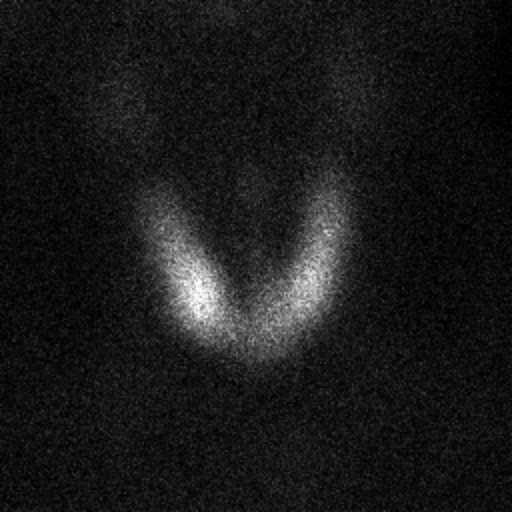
Planar thyroid scintigraphy, 99mTc-pertechnetate.
Anterior view.
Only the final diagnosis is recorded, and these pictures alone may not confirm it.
Reported diagnosis: nodular goiter.